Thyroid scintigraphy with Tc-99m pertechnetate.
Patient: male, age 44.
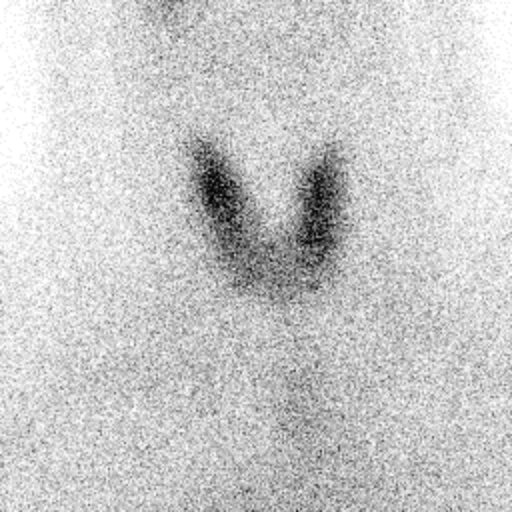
Anterior.
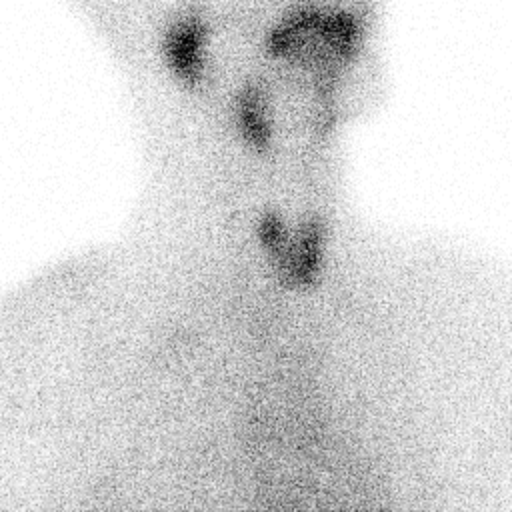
RAO.
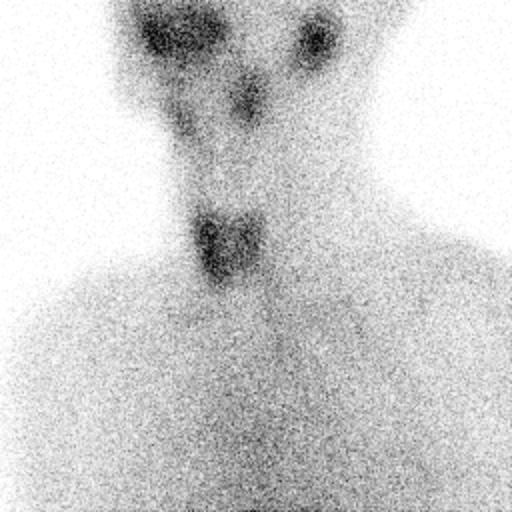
LAO.
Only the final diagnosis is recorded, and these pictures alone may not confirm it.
Diagnosis: multinodular goiter.